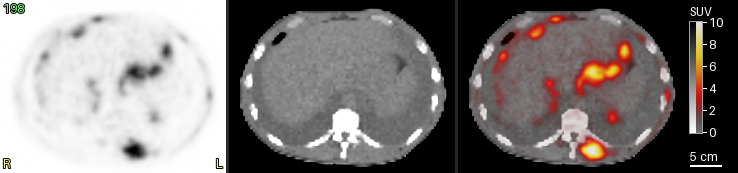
PET/CT with FDG, axial slices, top to bottom.
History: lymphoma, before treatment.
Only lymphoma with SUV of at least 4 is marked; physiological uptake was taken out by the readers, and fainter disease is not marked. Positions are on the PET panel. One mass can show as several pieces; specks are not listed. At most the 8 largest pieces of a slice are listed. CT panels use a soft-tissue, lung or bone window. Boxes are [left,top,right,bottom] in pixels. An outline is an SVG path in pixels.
Slice 198, abdomen: tumour in the liver, box [71,28,84,38], SUVmax 6.2; on the right, box [94,18,101,23], SUVmax 6.2; on the left, outline M132 64L127 67L119 80L120 86V87L126 79L145 81L149 76L151 79L163 70L160 64H153L149 69L147 66Z, SUVmax 9.2; on the left, box [122,140,147,160], SUVmax 11.0; on the left, box [163,43,172,59], SUVmax 8.3.
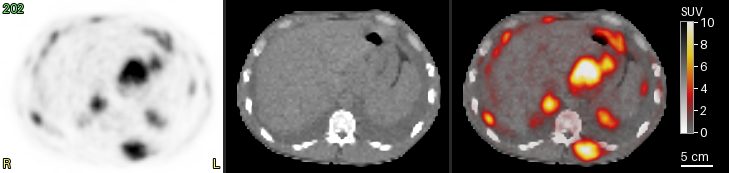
Slice 202, abdomen: tumour on the right, box [33,112,41,125], SUVmax 7.6; in the liver, box [51,33,58,43], SUVmax 5.8; on the right, box [91,94,106,112], SUVmax 9.3; on the left, outline M153 56L146 62L142 59H127L117 81L123 87H131L134 84L141 87L146 84L154 71L162 68V61Z, SUVmax 12.8; on the left, outline M136 140L125 142L122 150L130 160H142L147 157V146Z, SUVmax 10.7; on the left, outline M147 31L165 51H172L170 36L164 38L157 31Z, SUVmax 5.9; on the left, box [147,112,162,127], SUVmax 6.8.
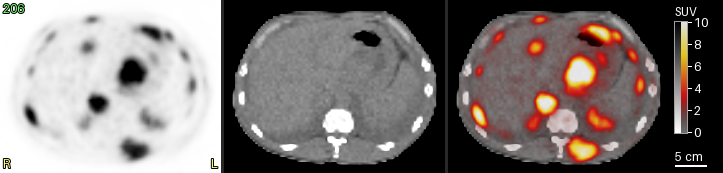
Slice 206, abdomen: tumour in the liver, box [25,104,38,127], SUVmax 10.8; on the right, box [81,41,94,53], SUVmax 6.6; on the right, box [86,94,109,114], SUVmax 11.1; on the left, outline M128 56L119 67L117 81L120 89L132 91L145 83L147 66L140 59Z, SUVmax 13.0; on the left, outline M127 138L120 146L122 155L127 157V160H139L151 152L144 142H136Z, SUVmax 9.5; on the left, outline M141 25L137 30L153 41L162 43L164 38L173 40L172 33L165 31L163 33L154 25Z, SUVmax 10.0; on the left, outline M143 108L140 119L148 127L164 126L160 120H155Z, SUVmax 6.6; on the left, box [188,79,196,91], SUVmax 6.6.
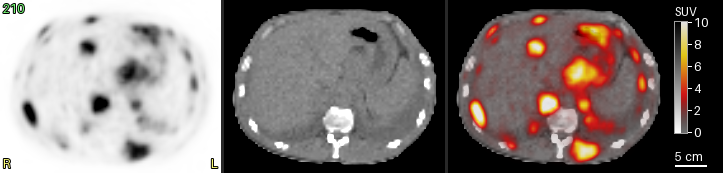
Slice 210, abdomen: tumour in the liver, box [23,102,38,127], SUVmax 12.3; on the right, box [79,41,97,56], SUVmax 11.0; on the right, box [91,94,112,114], SUVmax 12.2; on the left, outline M127 59L125 64L117 69V81L123 87H136L142 81L152 84L157 79V76L150 75V69L145 64L137 59Z, SUVmax 10.0; on the left, outline M127 140L124 151L130 160H142L150 154L149 145Z, SUVmax 9.8; on the left, box [130,99,142,112], SUVmax 7.4; on the left, outline M133 25L132 30L140 35L143 41L151 43L155 49L160 45V29L156 25Z, SUVmax 9.2; on the left, box [191,76,198,91], SUVmax 6.9.
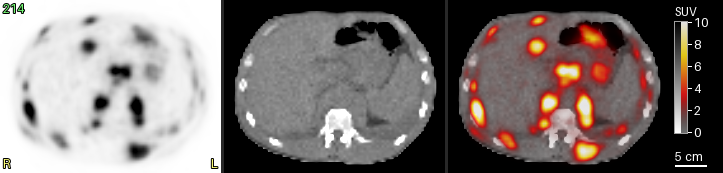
Slice 214, abdomen: tumour on the right, box [23,99,36,125], SUVmax 12.4; on the right, box [81,38,97,53], SUVmax 9.4; on the right, box [94,94,109,114], SUVmax 12.9; near the midline, outline M112 63L106 73L112 78L114 86L118 88L124 81L132 78V67L129 63L120 65Z, SUVmax 11.9; on the left, outline M133 94L127 106L132 113V124L135 127H142L145 124V103L139 94Z, SUVmax 13.0; on the left, box [127,142,150,160], SUVmax 10.4; on the left, box [135,26,155,46], SUVmax 7.0; on the left, box [145,66,157,79], SUVmax 5.2.
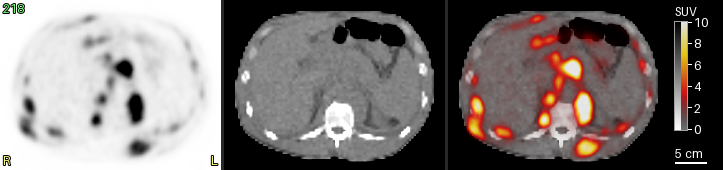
Slice 218, abdomen: tumour on the right, outline M28 96L23 99V106L28 115L20 120V131L28 137H35L36 133L30 124L33 121L31 118L36 113V105Z, SUVmax 9.9; on the right, box [48,127,61,137], SUVmax 6.5; on the right, box [91,112,102,127], SUVmax 11.6; on the right, box [97,94,107,106], SUVmax 8.9; near the midline, outline M105 53L104 60L109 68L117 76H123L129 81L135 73L132 61L123 58L113 63L112 57Z, SUVmax 14.4; near the midline, box [107,76,114,89], SUVmax 6.3; on the left, outline M133 91L127 100V114L130 116V124H139L145 118V100L142 94Z, SUVmax 13.8; on the left, box [130,140,150,155], SUVmax 9.3.
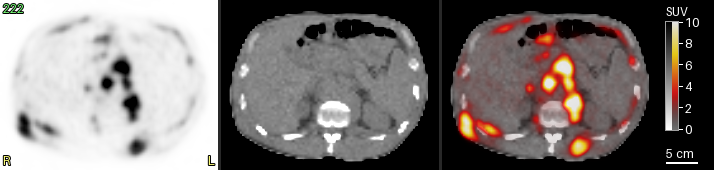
Slice 222, abdomen: tumour on the right, box [18,112,33,140], SUVmax 10.1; on the right, outline M36 122L35 126L46 134H56L53 127Z, SUVmax 7.8; on the right, box [86,86,89,91], SUVmax 5.0; on the right, box [96,36,109,43], SUVmax 6.2; mainly on the left, crossing the midline, outline M120 56L112 61L109 72L101 77V88L108 94L114 88L117 82L112 77L113 74L122 81V89L127 95L122 99V106L129 115V121L136 122L139 111L142 109V102L132 90V79L129 77L132 75V64L126 56Z, SUVmax 13.4; on the left, box [129,140,147,155], SUVmax 9.6.
These slices show tumour at the level of the abdomen, on both sides; the highest SUV on them is 14.4.
Tissue diagnosis: diffuse large B-cell lymphoma.